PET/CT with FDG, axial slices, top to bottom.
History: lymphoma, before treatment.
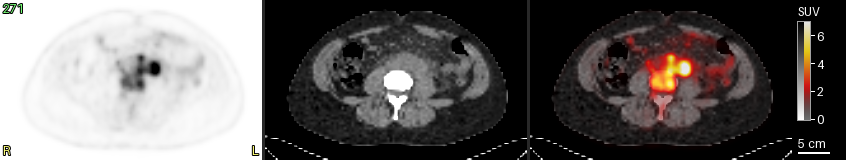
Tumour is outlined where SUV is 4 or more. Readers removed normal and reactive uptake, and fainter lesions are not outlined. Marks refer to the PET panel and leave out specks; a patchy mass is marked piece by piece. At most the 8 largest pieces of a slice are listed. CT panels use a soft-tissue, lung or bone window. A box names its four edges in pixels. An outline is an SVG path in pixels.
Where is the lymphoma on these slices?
Slice 271, abdomen: tumour on the left, box left=135, top=56, right=160, bottom=76, SUVmax 8.7.
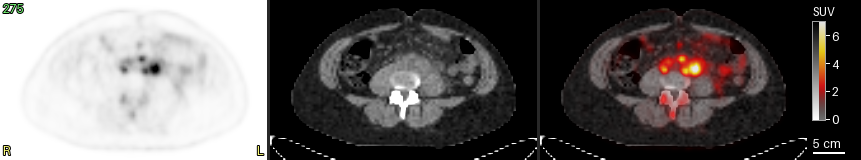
Slice 275, abdomen: tumour on the left, box left=140, top=56, right=145, bottom=61, SUVmax 5.7; on the left, box left=142, top=63, right=160, bottom=74, SUVmax 8.3.
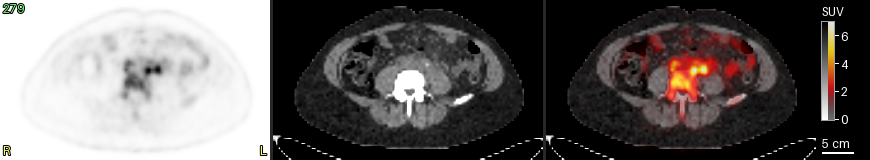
Slice 279, abdomen: tumour on the right, box left=125, top=61, right=130, bottom=66, SUVmax 4.4; on the left, box left=145, top=66, right=160, bottom=76, SUVmax 7.5.
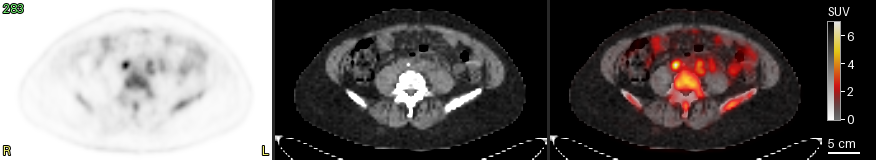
Slice 283, abdomen: tumour on the right, box left=122, top=61, right=129, bottom=69, SUVmax 7.8.
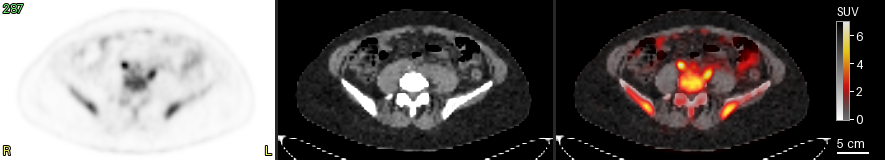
Slice 287, pelvis: tumour on the right, box left=122, top=61, right=127, bottom=69, SUVmax 7.4; on the left, box left=148, top=71, right=155, bottom=79, SUVmax 6.4.
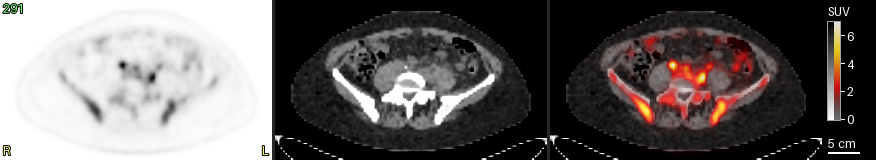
Slice 291, pelvis: tumour on the right, box left=119, top=61, right=127, bottom=69, SUVmax 7.5; on the left, box left=147, top=74, right=155, bottom=84, SUVmax 7.0.
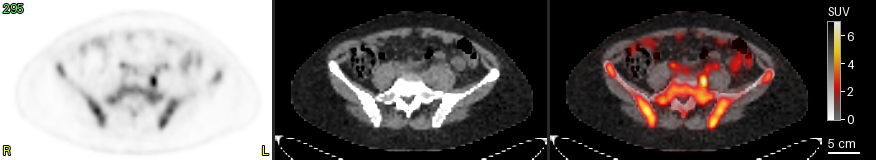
Slice 295, pelvis: tumour on the left, box left=150, top=76, right=158, bottom=86, SUVmax 7.9.
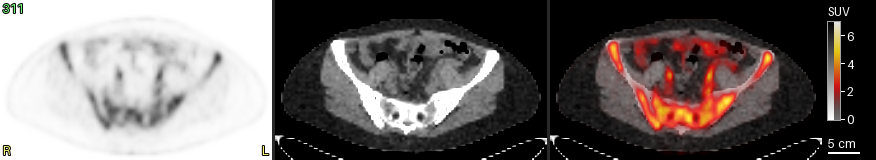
Slice 311, pelvis: tumour on the left, box left=158, top=74, right=162, bottom=79, SUVmax 4.9.
On these slices: tumour from the abdomen to the pelvis, on both sides, SUVmax 8.7.
Tissue diagnosis: follicular lymphoma.